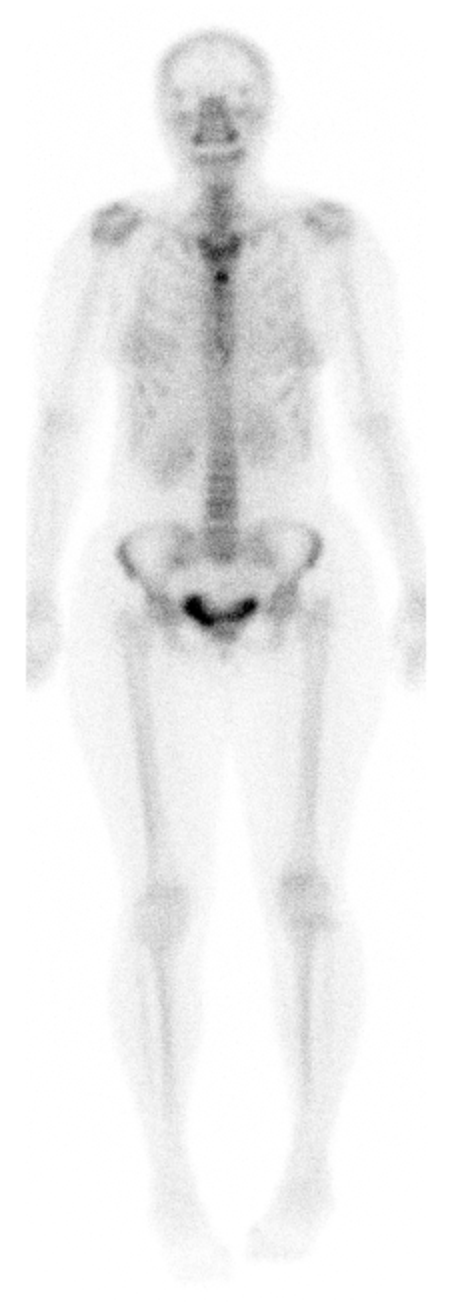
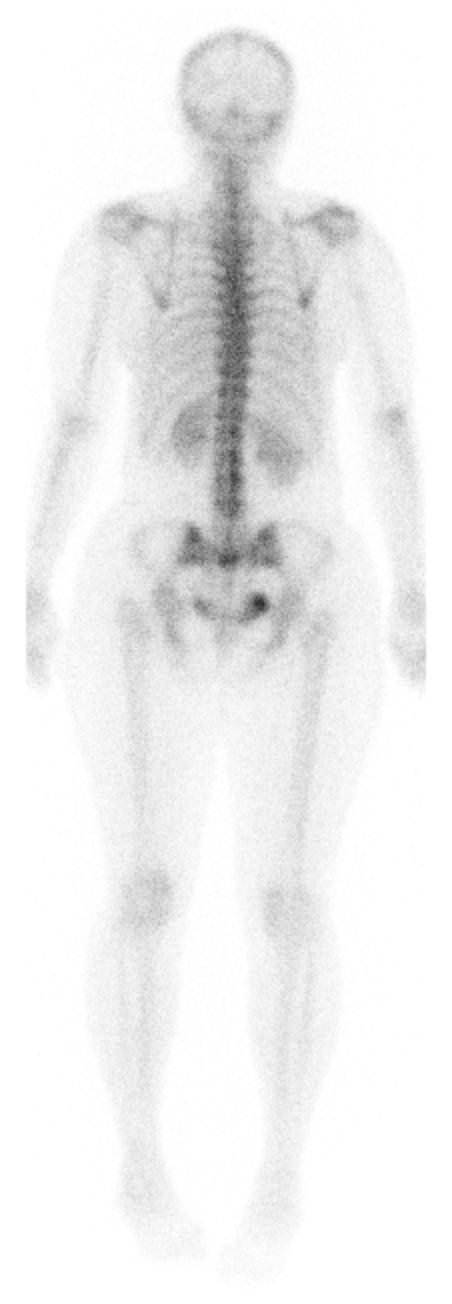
Bone scintigraphy of the whole body.
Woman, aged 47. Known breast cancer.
Anterior and posterior views.
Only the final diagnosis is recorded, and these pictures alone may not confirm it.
Conclusion: no bone metastases.